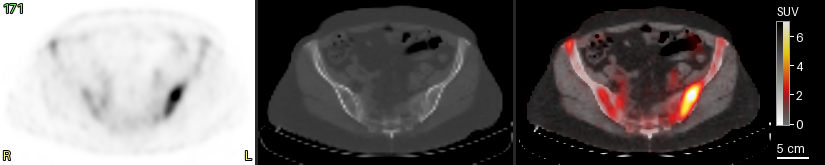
PET/CT with FDG, axial slices, top to bottom.
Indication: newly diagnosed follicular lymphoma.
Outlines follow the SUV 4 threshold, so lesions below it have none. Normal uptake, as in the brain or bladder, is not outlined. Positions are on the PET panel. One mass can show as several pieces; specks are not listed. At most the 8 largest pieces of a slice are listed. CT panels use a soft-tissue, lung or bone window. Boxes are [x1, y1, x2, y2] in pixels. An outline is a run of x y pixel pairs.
Slice 171, pelvis: tumour in bone, on the left, outline 178 85 167 99 166 116 173 111 175 104 183 94 183 86, SUVmax 9.0.
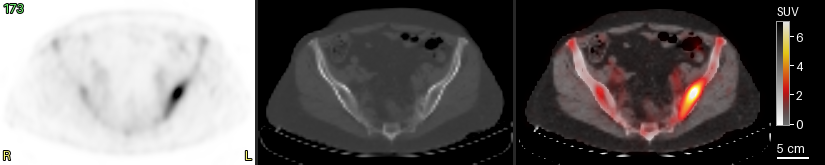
Slice 173, pelvis: tumour in bone, on the left, outline 178 84 170 96 170 108 186 92 184 84, SUVmax 9.1.
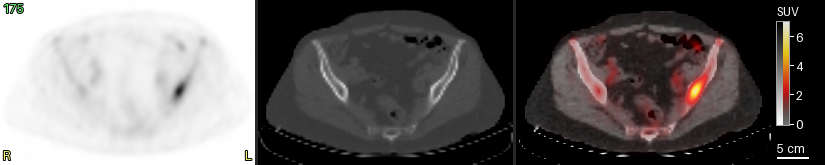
Slice 175, pelvis: tumour in bone, on the left, box [175, 85, 185, 98], SUVmax 6.5.
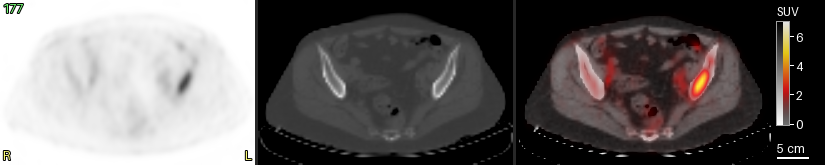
Slice 177, pelvis: tumour in bone, on the left, box [180, 75, 190, 90], SUVmax 5.1.
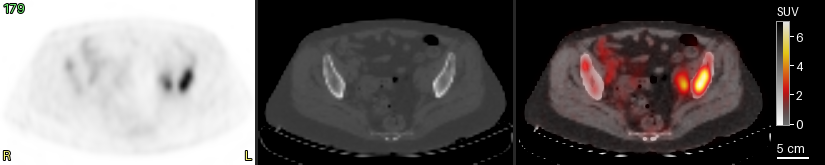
Slice 179, pelvis:
- On the left, box [165, 80, 170, 88], SUVmax 4.7
- In bone, on the left, box [180, 70, 193, 90], SUVmax 6.7
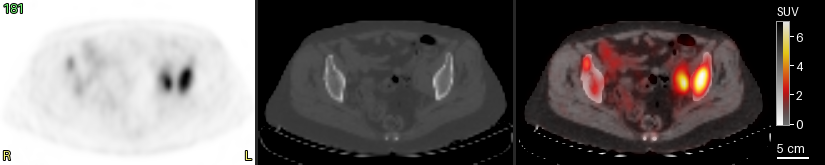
Slice 181, pelvis:
- On the left, box [162, 75, 173, 90], SUVmax 6.7
- In bone, on the left, outline 186 67 182 71 178 84 183 92 190 87 190 79 193 76 190 68, SUVmax 7.2
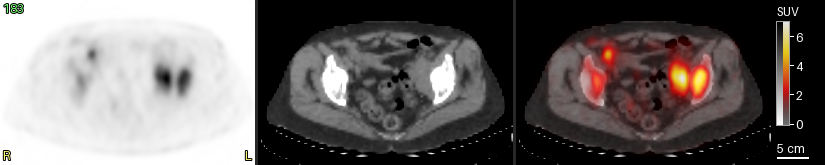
Slice 183, pelvis:
- On the left, box [155, 67, 173, 88], SUVmax 7.2
- In bone, on the left, box [177, 70, 190, 92], SUVmax 5.8
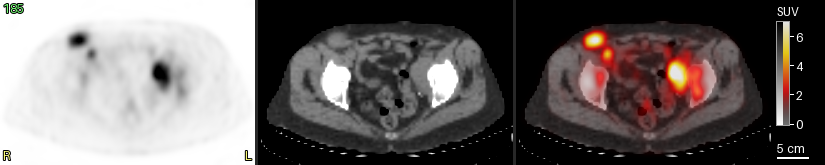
Slice 185, pelvis:
- On the right, box [70, 33, 88, 47], SUVmax 7.6
- On the left, outline 156 62 152 66 152 76 161 88 166 88 170 84 170 68 164 62, SUVmax 8.3
On these slices: tumour at the level of the pelvis, partly in bone, on both sides, SUVmax 9.1.